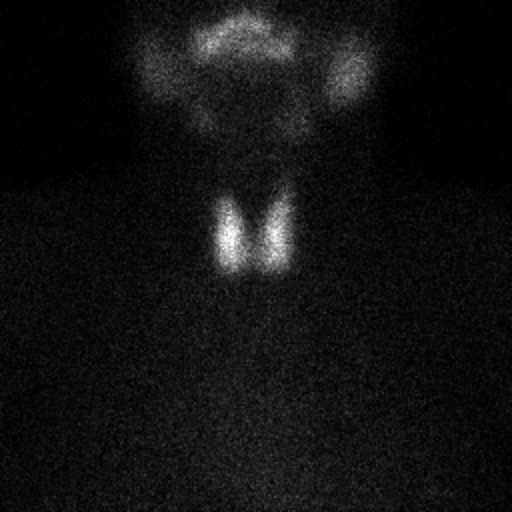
Anterior view.
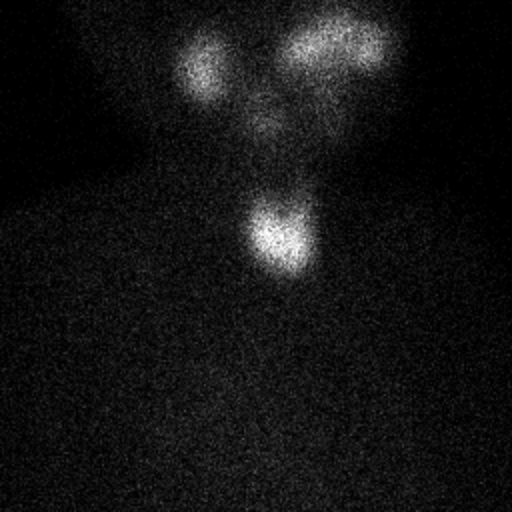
Right anterior oblique view.
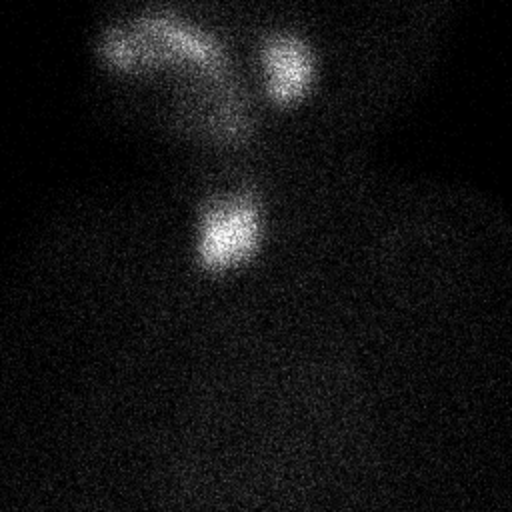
Left anterior oblique view.
Thyroid scan on a gamma camera (technetium-99m pertechnetate).
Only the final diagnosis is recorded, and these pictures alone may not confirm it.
{"views": ["anterior", "right anterior oblique", "left anterior oblique"], "diagnosis": "diffuse goiter"}